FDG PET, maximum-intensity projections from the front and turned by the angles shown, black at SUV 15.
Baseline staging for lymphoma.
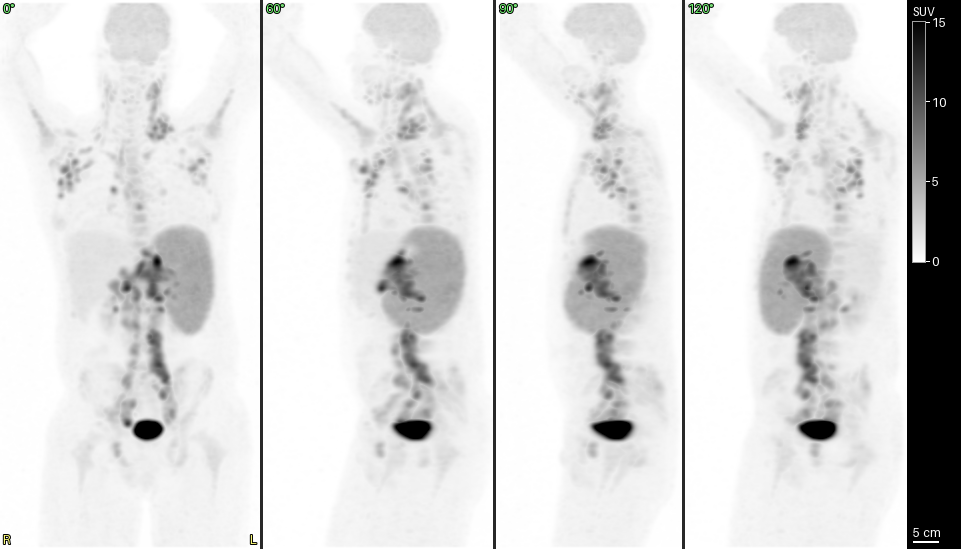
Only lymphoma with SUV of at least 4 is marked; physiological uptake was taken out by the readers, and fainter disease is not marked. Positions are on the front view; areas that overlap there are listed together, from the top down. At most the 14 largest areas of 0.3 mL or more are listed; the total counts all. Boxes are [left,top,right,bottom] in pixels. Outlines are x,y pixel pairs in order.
1. Box [152,83,160,99]: at the level of the neck, on the left, 4.3 mL, SUVmax 5.8.
2. Outline [158,119,152,125,152,130,148,133,148,137,160,141,164,139,164,136,169,131,174,130,175,129,169,127,168,123,165,123,162,119]: from the neck to the thoracic inlet, on the left, 15 mL, SUVmax 7.9.
3. Box [72,159,78,169]: in the axilla, on the right, 1.9 mL, SUVmax 7.2.
4. Outline [62,165,60,173,66,174,68,180,66,184,68,189,72,189,72,181,71,180,72,179,72,171,70,170,70,165]: in the axilla, on the right, 8.4 mL, SUVmax 8.0.
5. Box [188,165,198,171]: in the axilla, on the left, 2.5 mL, SUVmax 5.7.
6. Box [58,179,64,187]: in the axilla, on the right, 1.5 mL, SUVmax 7.1.
7. Box [110,187,116,193]: at the level of the chest, on the right, 1.9 mL, SUVmax 7.1.
8. Box [136,203,142,211]: in bone, at the level of the chest, near the midline, 1.3 mL, SUVmax 6.1.
9. Outline [172,229,156,239,157,253,145,247,140,251,144,258,136,263,131,273,120,269,121,283,120,281,110,283,118,299,126,296,124,311,142,311,138,304,142,299,139,283,146,284,146,299,156,304,152,311,156,314,152,315,146,343,150,346,148,369,164,385,158,391,162,401,170,393,170,373,164,362,162,333,156,328,156,320,166,311,160,304,167,299,166,307,174,323,184,333,194,333,206,317,204,313,212,297,212,263,202,233,195,235,194,231]: from the abdomen to the pelvis, mainly on the left, crossing the midline, 1,662 mL, SUVmax 15.5.
10. Box [122,319,140,333]: at the level of the abdomen, on the right, 8.8 mL, SUVmax 6.7.
11. Box [130,343,140,355]: at the level of the abdomen, on the right, 3.7 mL, SUVmax 6.1.
12. Box [122,375,132,389]: at the level of the pelvis, on the right, 7.4 mL, SUVmax 5.9.
13. Outline [132,398,131,401,122,401,122,409,124,411,119,417,122,418,122,425,124,427,135,427,130,418,130,410,136,407,136,401]: at the level of the pelvis, on the right, 21 mL, SUVmax 12.1.
14. Box [164,407,176,423]: at the level of the pelvis, on the left, 9.5 mL, SUVmax 6.4.
Total metabolic tumour volume (TMTV) 1,752 mL; SUVmax 15.5. Tumour above and below the diaphragm.
Histology: diffuse large B-cell lymphoma.